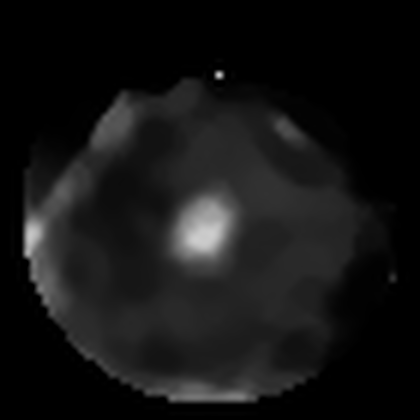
Myocardial perfusion SPECT with Tc-99m sestamibi at rest.
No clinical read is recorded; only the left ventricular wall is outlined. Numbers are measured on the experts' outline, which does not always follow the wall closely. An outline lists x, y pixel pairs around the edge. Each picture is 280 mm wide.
The front of the chest is at the top and the patient's left on the right.
Transaxial slice 1 of 6, from the top down, 12 mm apart.
Wall outline [201, 192, 226, 194, 233, 207, 233, 236, 212, 263, 189, 263, 174, 253, 174, 225, 182, 210].
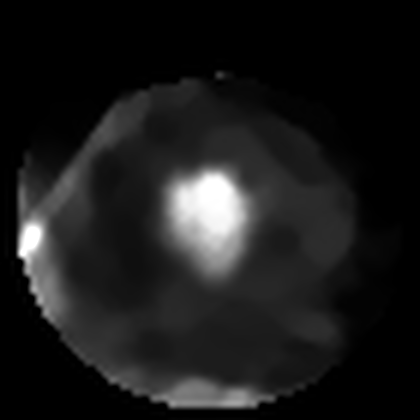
Slice 2.
Wall outline [207, 162, 227, 164, 251, 195, 251, 230, 245, 237, 245, 254, 224, 275, 204, 273, 191, 254, 170, 239, 162, 224, 162, 195, 170, 180].
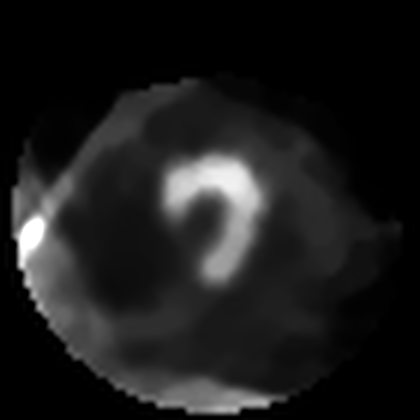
Slice 3.
Wall outline [207, 150, 230, 150, 242, 156, 263, 183, 263, 212, 257, 219, 257, 230, 239, 266, 224, 281, 208, 281, 204, 277, 204, 255, 222, 236, 220, 204, 212, 197, 201, 197, 182, 215, 166, 215, 162, 211, 164, 174, 177, 162, 188, 162].
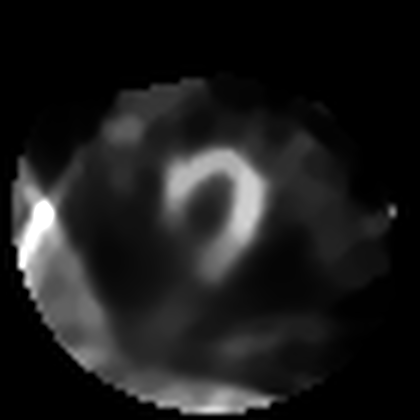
Slice 4.
Wall outline [213, 144, 230, 144, 242, 150, 255, 162, 258, 171, 269, 178, 269, 194, 263, 201, 257, 236, 224, 269, 216, 265, 212, 241, 222, 230, 222, 219, 234, 200, 232, 186, 214, 173, 207, 184, 187, 198, 176, 215, 162, 206, 162, 177, 169, 164, 182, 162].
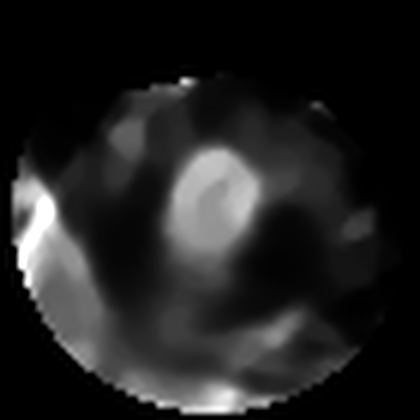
Slice 5.
Wall outline [201, 144, 230, 144, 263, 177, 263, 206, 218, 263, 189, 257, 162, 230, 162, 213, 168, 206, 174, 177, 182, 162].
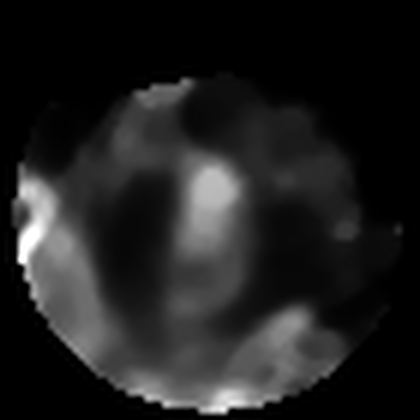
Slice 6.
Wall outline [207, 156, 218, 156, 231, 163, 245, 183, 245, 194, 233, 213, 233, 230, 221, 243, 220, 255, 190, 257, 180, 242, 180, 195, 186, 188, 188, 168].
Outlined in 3D, the left ventricular wall measures 209 mL.